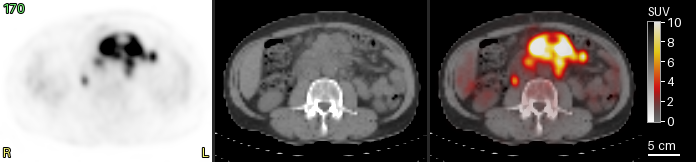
PET/CT with FDG, axial slices, top to bottom.
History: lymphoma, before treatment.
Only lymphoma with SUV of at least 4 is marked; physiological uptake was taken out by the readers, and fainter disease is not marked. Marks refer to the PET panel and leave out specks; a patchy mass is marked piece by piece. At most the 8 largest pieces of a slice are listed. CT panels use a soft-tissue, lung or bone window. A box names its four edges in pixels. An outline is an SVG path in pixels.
Slice 170, abdomen: tumour mainly on the left, crossing the midline, outline M128 32L125 35L126 42H121L117 33L100 40L97 51L99 56L95 58V64L98 67L105 64L106 60L120 62L125 67V74L129 78L139 60L157 62V53L146 52L140 38Z, SUVmax 17.1.
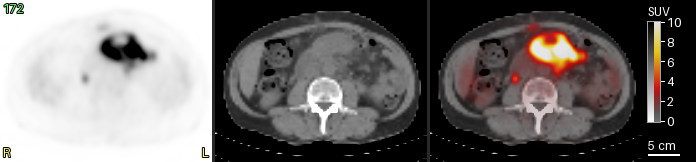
Slice 172, abdomen: tumour mainly on the left, crossing the midline, outline M128 31L123 42H116L114 35H108L100 43V55L105 60L123 65L125 72L134 70L139 62L155 59L154 52H148L140 44V41Z, SUVmax 17.9.
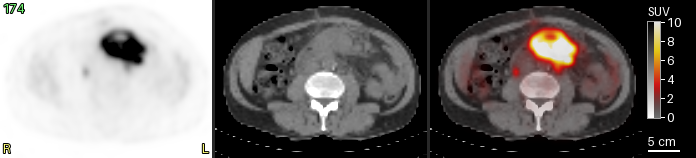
Slice 174, abdomen: tumour mainly on the left, crossing the midline, outline M110 30L100 38V50L108 58L118 60L128 70L134 65H142L145 62L147 46L132 30Z, SUVmax 17.2.
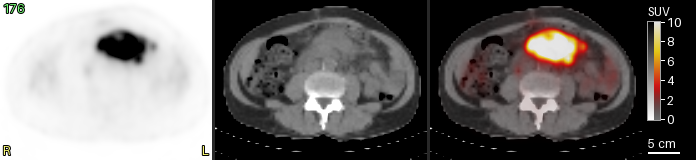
Slice 176, abdomen: tumour mainly on the left, crossing the midline, outline M113 30L97 38L95 45V50L100 55L110 60L142 65L147 52L157 47L153 42H148L146 37L136 35L129 30Z, SUVmax 17.8.
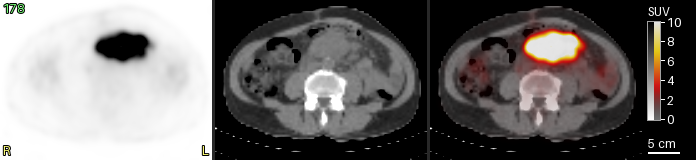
Slice 178, abdomen: tumour mainly on the left, crossing the midline, outline M118 30L103 35L95 43V52L101 58L113 60L116 63L144 60L147 57V52L154 47L150 38L141 32Z, SUVmax 17.7.
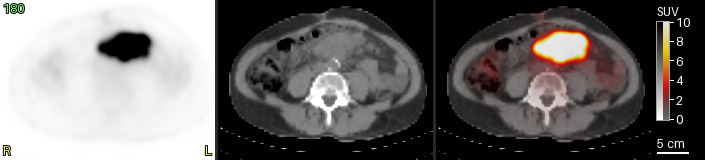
Slice 180, abdomen: tumour mainly on the left, crossing the midline, outline M121 30L101 40L97 44V51L104 58L116 60L123 65L134 60H147L153 49V39L146 32Z, SUVmax 18.6.
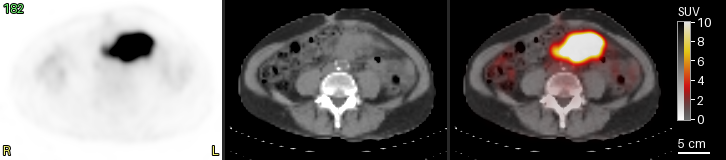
Slice 182, abdomen: tumour mainly on the left, crossing the midline, outline M138 30L136 32H121L111 45L102 46V54L110 60H118L123 65L151 58L155 49V38Z, SUVmax 18.7.
These slices show tumour at the level of the abdomen, mainly on the left, crossing the midline; the highest SUV on them is 18.7.
Histology: diffuse large B-cell lymphoma.